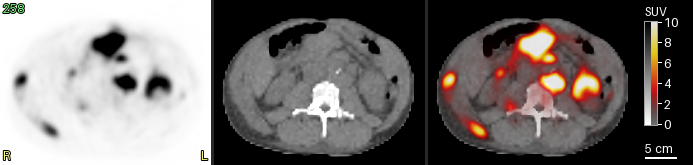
PET/CT with FDG, axial slices, top to bottom.
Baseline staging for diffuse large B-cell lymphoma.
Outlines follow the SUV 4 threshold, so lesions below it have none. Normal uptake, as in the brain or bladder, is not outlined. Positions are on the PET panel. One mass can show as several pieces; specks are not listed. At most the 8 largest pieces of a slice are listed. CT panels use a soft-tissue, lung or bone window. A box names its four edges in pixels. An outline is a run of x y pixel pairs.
Slice 258, abdomen: tumour on the right, box left=15, top=74, right=28, bottom=89, SUVmax 10.6; on the right, outline 44 121 43 131 55 137 58 134 56 128, SUVmax 8.5; on the right, box left=69, top=69, right=76, bottom=76, SUVmax 5.8; near the midline, outline 112 28 102 36 92 38 89 48 105 61 124 63 127 56 120 51 127 43 127 36 119 28, SUVmax 14.8; on the left, outline 120 74 112 77 112 83 118 89 129 94 137 89 137 79 132 74, SUVmax 14.5; on the left, outline 153 71 145 84 145 96 148 99 155 96 157 91 170 94 173 87 167 76, SUVmax 12.5.
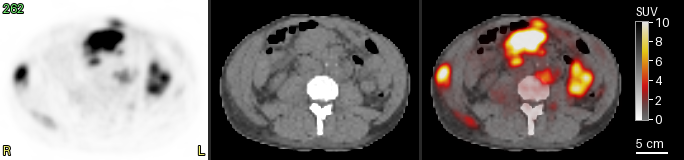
Slice 262, abdomen: tumour on the right, box left=13, top=64, right=28, bottom=84, SUVmax 11.5; near the midline, outline 113 20 107 28 93 30 86 36 84 56 89 58 89 66 98 66 101 63 99 55 101 53 121 53 122 53 117 49 124 40 124 33 119 29 124 23, SUVmax 13.4; on the left, box left=117, top=71, right=129, bottom=81, SUVmax 5.4; on the left, outline 153 61 150 64 150 77 147 79 147 93 159 97 170 83 170 74 160 67 157 61, SUVmax 10.1.
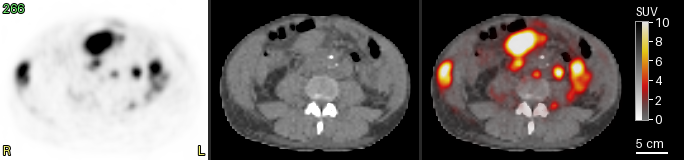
Slice 266, abdomen: tumour on the right, box left=15, top=61, right=30, bottom=86, SUVmax 11.2; mainly on the right, crossing the midline, outline 98 30 86 36 84 41 84 51 91 57 89 68 92 71 101 66 101 58 116 43 124 40 124 36 119 36 113 30, SUVmax 13.2; near the midline, box left=112, top=71, right=117, bottom=76, SUVmax 5.7; on the left, box left=132, top=66, right=142, bottom=79, SUVmax 11.2; on the left, outline 157 58 150 61 147 68 150 71 152 91 162 91 162 83 167 79 167 74 162 72 162 64, SUVmax 12.0.
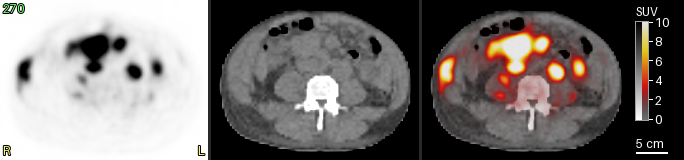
Slice 270, abdomen: tumour on the right, box left=18, top=58, right=33, bottom=86, SUVmax 11.5; on both sides of the midline, outline 94 33 92 36 69 41 66 46 66 58 82 56 86 60 84 68 87 74 98 74 104 71 104 60 113 51 121 53 127 48 127 39 124 36 113 38 109 33, SUVmax 14.3; on the right, box left=76, top=94, right=81, bottom=97, SUVmax 4.3; on the right, box left=79, top=76, right=86, bottom=84, SUVmax 6.3; on the left, box left=124, top=63, right=142, bottom=81, SUVmax 14.3; on the left, box left=150, top=59, right=162, bottom=76, SUVmax 10.8.
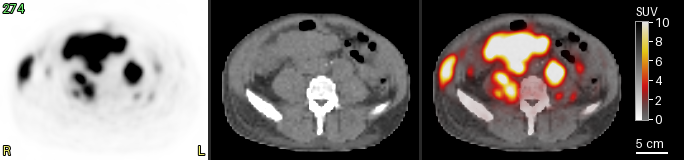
Slice 274, abdomen: tumour on the right, box left=18, top=56, right=35, bottom=84, SUVmax 11.5; on both sides of the midline, mainly on the right, outline 98 30 95 33 72 33 63 42 61 49 61 58 64 61 73 61 77 58 84 65 83 71 74 71 71 74 71 81 79 87 71 92 78 99 82 94 87 102 94 101 96 84 86 77 84 72 87 71 99 76 104 71 104 63 111 56 121 56 127 50 129 42 124 36 114 36 105 30, SUVmax 14.9; on the left, outline 127 61 122 69 122 76 127 86 137 86 142 81 145 70 136 61, SUVmax 15.7.
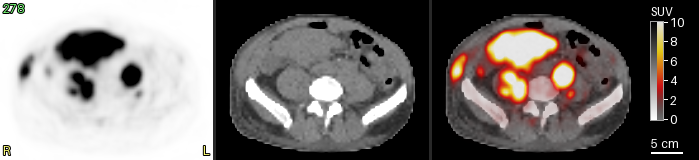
Slice 278, pelvis: tumour on the right, box left=20, top=56, right=33, bottom=81, SUVmax 10.9; on both sides of the midline, mainly on the right, outline 72 30 53 49 59 61 71 63 73 61 81 67 80 69 72 71 68 75 71 85 68 93 82 102 90 102 94 98 96 84 94 79 91 79 84 72 87 69 98 71 99 65 103 61 108 61 116 53 124 50 127 41 108 30, SUVmax 15.2; on the left, outline 130 60 119 74 119 81 125 89 134 89 142 81 142 69, SUVmax 14.2.
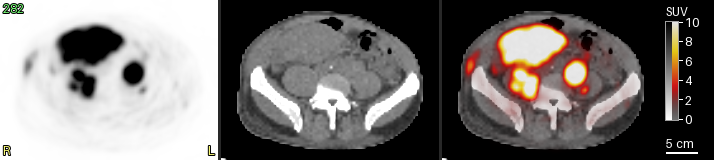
Slice 282, pelvis: tumour on the right, box left=25, top=61, right=30, bottom=71, SUVmax 5.6; mainly on the right, crossing the midline, outline 85 25 82 28 74 28 61 33 56 41 56 48 64 66 71 63 74 66 71 69 71 80 68 82 68 88 82 99 93 99 96 91 96 76 88 74 86 70 104 63 116 53 124 45 124 36 105 25, SUVmax 14.4; on the left, outline 130 61 122 69 122 78 127 86 137 86 144 79 144 64 141 61, SUVmax 14.3.
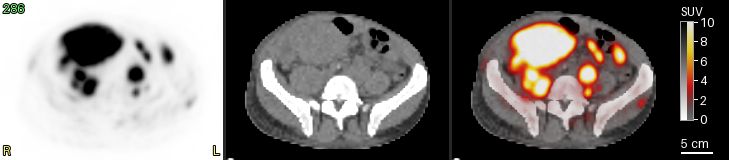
Slice 286, pelvis: tumour mainly on the right, crossing the midline, outline 84 23 67 30 58 39 58 45 63 50 63 55 58 59 58 70 65 71 72 66 71 88 82 97 93 97 99 86 99 79 89 72 89 70 114 58 122 50 124 38 108 25, SUVmax 14.7; on the left, box left=127, top=63, right=144, bottom=84, SUVmax 13.8; on the left, box left=132, top=86, right=139, bottom=97, SUVmax 8.4; on the left, outline 135 41 137 50 148 63 152 60 150 52 142 41, SUVmax 10.2; on the left, box left=162, top=46, right=175, bottom=63, SUVmax 10.7.
On these slices: tumour from the abdomen to the pelvis, on both sides, SUVmax 15.7.